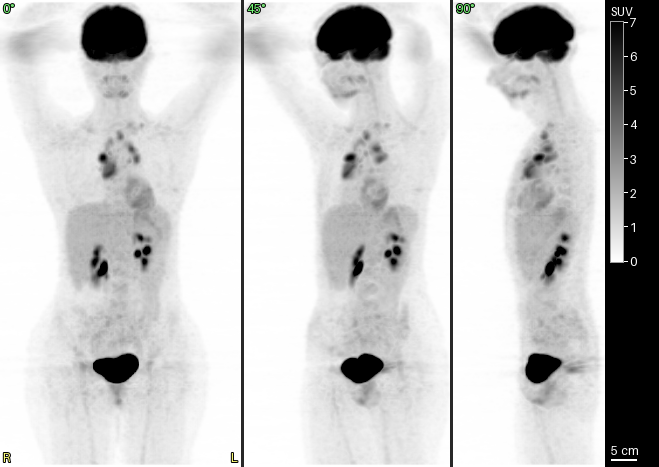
FDG PET, maximum-intensity projections from the front and turned by the angles shown, black at SUV 7.
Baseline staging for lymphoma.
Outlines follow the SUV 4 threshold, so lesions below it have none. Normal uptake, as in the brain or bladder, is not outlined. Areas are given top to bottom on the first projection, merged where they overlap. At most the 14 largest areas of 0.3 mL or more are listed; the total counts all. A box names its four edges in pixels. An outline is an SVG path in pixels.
1. Box left=129, top=146, right=133, bottom=152: in the mediastinum, on the left, 0.9 mL, SUVmax 5.1.
2. Outline M101 154L97 160L107 165L102 177H110L115 173V165L108 161L105 154Z: in the mediastinum, on the right, 9.3 mL, SUVmax 7.5.
3. Box left=136, top=156, right=138, bottom=162: at the level of the chest, on the left, 0.7 mL, SUVmax 4.9.
TMTV 11 mL, highest SUV 7.5. All outlined disease lies above the diaphragm.
Histology: Hodgkin lymphoma.